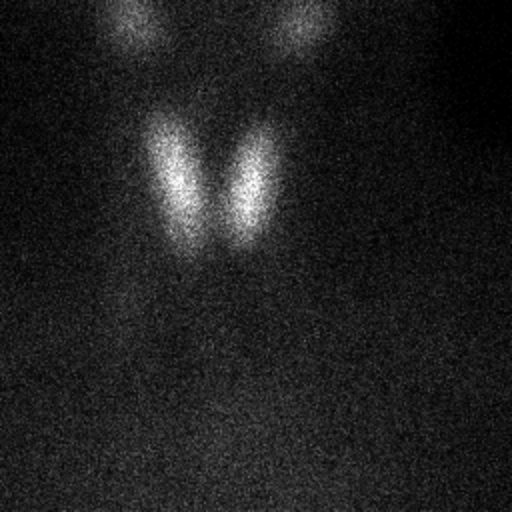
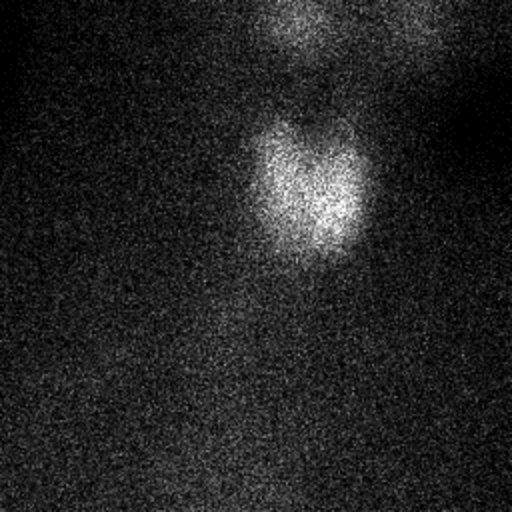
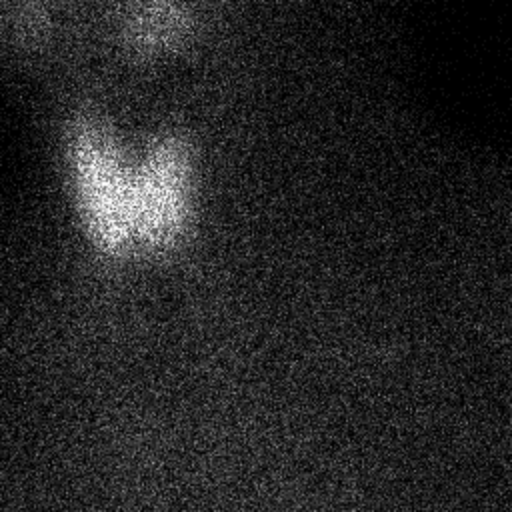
Thyroid scintigraphy with Tc-99m pertechnetate.
Anterior, right anterior oblique and left anterior oblique views.
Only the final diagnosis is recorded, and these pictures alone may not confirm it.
The study was read as follows: diffuse goiter.